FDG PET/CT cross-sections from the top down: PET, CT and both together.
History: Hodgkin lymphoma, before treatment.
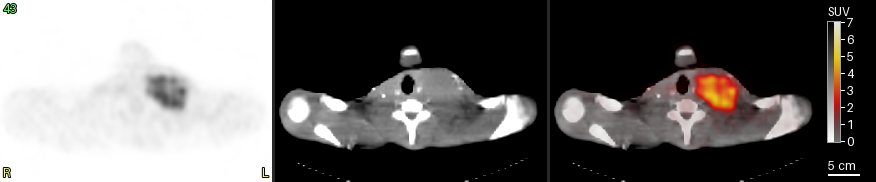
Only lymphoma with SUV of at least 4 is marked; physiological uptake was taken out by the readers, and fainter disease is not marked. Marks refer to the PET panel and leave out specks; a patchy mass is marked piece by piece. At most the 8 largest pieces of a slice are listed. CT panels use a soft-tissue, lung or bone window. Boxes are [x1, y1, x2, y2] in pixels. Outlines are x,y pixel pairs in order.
Slice 43, neck: tumour on the left, outline [160,88,155,97,162,101,163,105,177,107,182,104,174,97,171,99], SUVmax 4.9; on the left, box [180, 90, 185, 95], SUVmax 4.6.
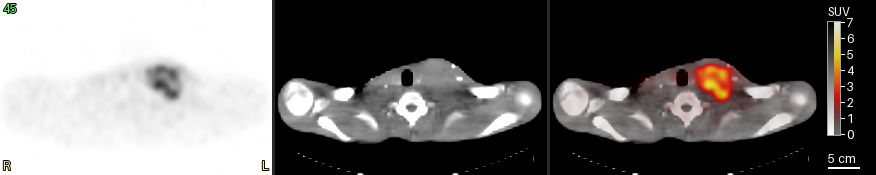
Slice 45, lower neck and thoracic inlet: tumour on the left, outline [155,80,155,87,158,90,161,88,171,98,177,97,177,93,170,89,164,80], SUVmax 5.5.
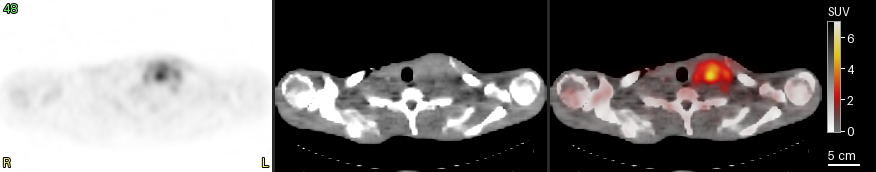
Slice 48, lower neck and thoracic inlet: tumour on the left, box [157, 67, 167, 80], SUVmax 5.6.
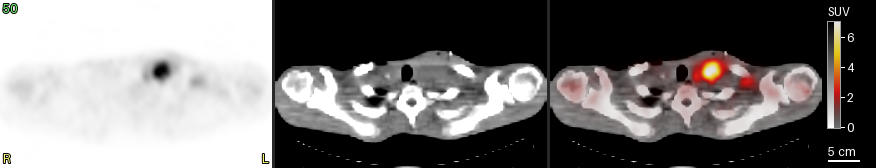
Slice 50, lower neck and thoracic inlet: tumour on the left, box [152, 63, 170, 80], SUVmax 7.7.
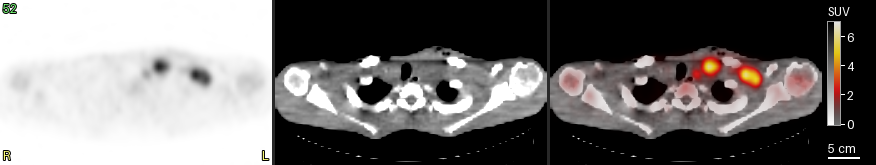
Slice 52, lower neck and thoracic inlet: tumour on the left, box [155, 60, 167, 73], SUVmax 6.1; on the left, box [192, 70, 210, 83], SUVmax 6.0.
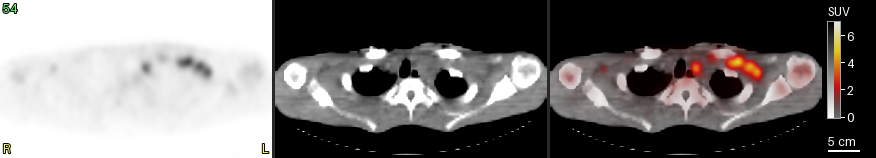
Slice 54, lower neck and thoracic inlet: tumour on the left, box [182, 58, 192, 65], SUVmax 5.1; on the left, box [197, 65, 202, 70], SUVmax 4.5; in the axilla, on the left, box [205, 70, 210, 75], SUVmax 4.2.
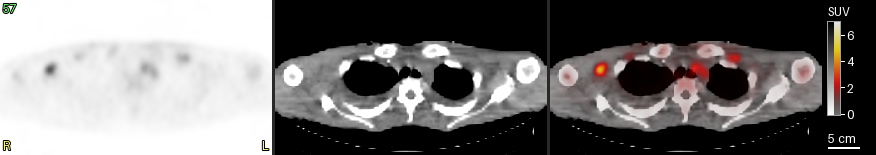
Slice 57, chest: tumour in the axilla, on the right, box [47, 67, 52, 73], SUVmax 4.6.
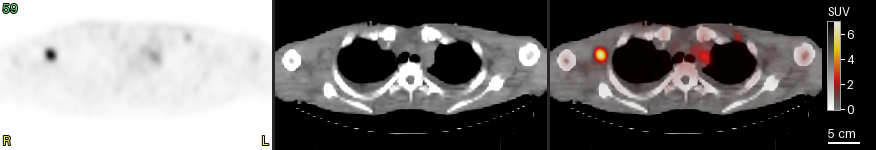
Slice 59, chest: tumour in the axilla, on the right, box [47, 50, 55, 60], SUVmax 6.8.
These slices show tumour from the neck to the chest, on both sides; the highest SUV on them is 7.7.